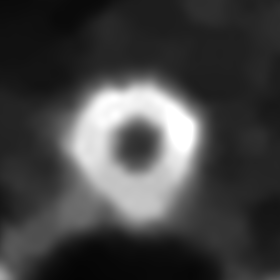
Myocardial perfusion SPECT with Tc-99m sestamibi at rest.
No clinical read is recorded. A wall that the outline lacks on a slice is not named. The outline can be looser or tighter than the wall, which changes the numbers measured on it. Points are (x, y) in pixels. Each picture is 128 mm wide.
Short axis, apical third.
Anterior wall at (131, 99), lateral wall at (183, 143), inferior wall at (131, 197) and septum at (84, 143).
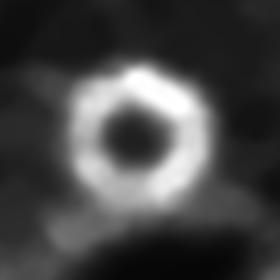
Short axis, mid-ventricle.
Anterior wall at (138, 83), lateral wall at (192, 137), inferior wall at (138, 193) and septum at (82, 136).
Mean counts as a share of the ventricle's peak: anterior wall 67%, lateral wall 66%, inferior wall 65% and septum 53%.
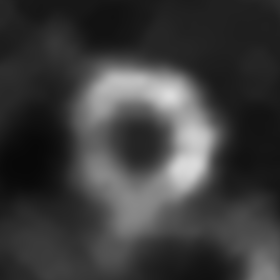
Basal short-axis slice.
Anterior wall at (146, 86), lateral wall at (196, 141), inferior wall at (146, 202) and septum at (92, 141).
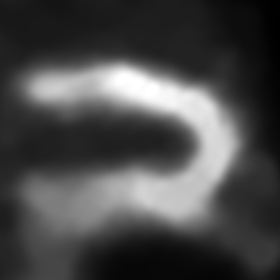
Vertical long axis.
Anterior wall at (132, 84), apex at (219, 142) and inferior wall at (132, 193).
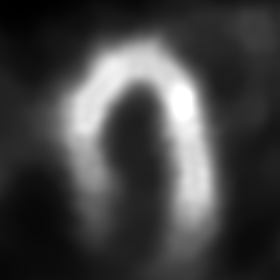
Horizontal long axis.
Apex at (139, 61), lateral wall at (192, 148) and septum at (81, 147).